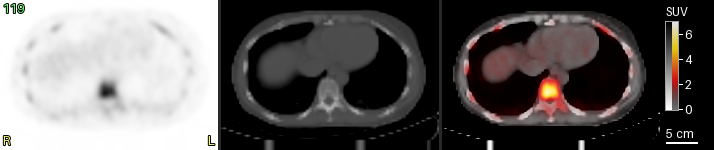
FDG PET/CT cross-sections from the top down: PET, CT and both together.
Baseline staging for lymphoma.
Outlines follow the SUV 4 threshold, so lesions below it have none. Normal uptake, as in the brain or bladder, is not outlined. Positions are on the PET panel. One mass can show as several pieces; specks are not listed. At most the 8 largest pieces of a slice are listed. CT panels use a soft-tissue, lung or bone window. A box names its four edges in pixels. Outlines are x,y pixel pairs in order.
Slice 119, diaphragm: tumour in bone, near the midline, box left=100, top=85, right=115, bottom=97, SUVmax 6.3.
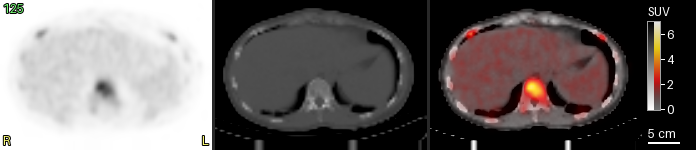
Slice 125, abdomen: tumour in bone, near the midline, box left=97, top=82, right=110, bottom=95, SUVmax 5.6.
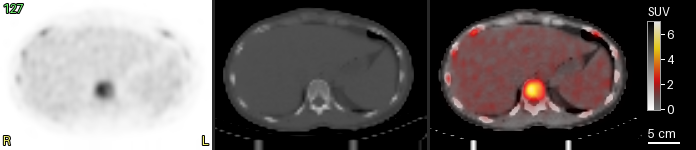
Slice 127, abdomen: tumour in bone, near the midline, box left=97, top=85, right=110, bottom=97, SUVmax 5.8.
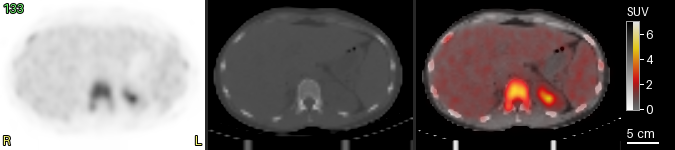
Slice 133, abdomen: tumour in bone, near the midline, box left=93, top=85, right=110, bottom=97, SUVmax 4.8.
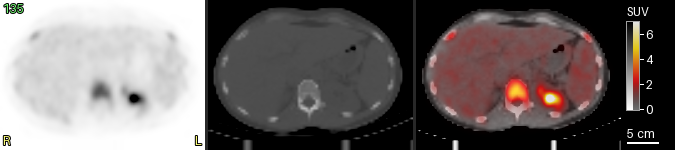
Slice 135, abdomen: tumour in bone, near the midline, box left=95, top=85, right=107, bottom=97, SUVmax 4.8.
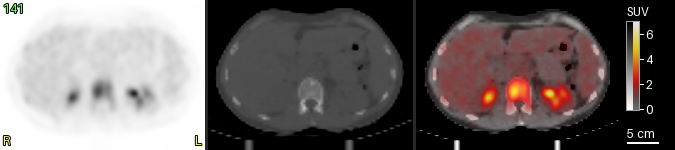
Slice 141, abdomen: tumour in bone, near the midline, box left=95, top=87, right=103, bottom=95, SUVmax 4.9.
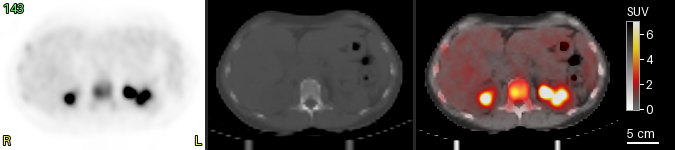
Slice 143, abdomen: tumour in bone, near the midline, box left=95, top=87, right=108, bottom=97, SUVmax 5.2.
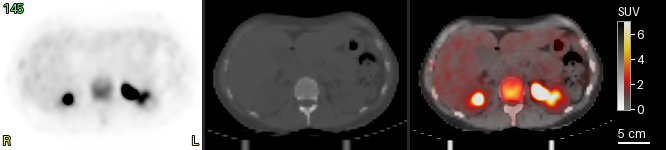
Slice 145, abdomen: tumour in bone, near the midline, box left=95, top=90, right=107, bottom=97, SUVmax 4.7.
These slices show tumour from the diaphragm to the abdomen, in bone, near the midline; the highest SUV on them is 6.3.
Histology: diffuse large B-cell lymphoma.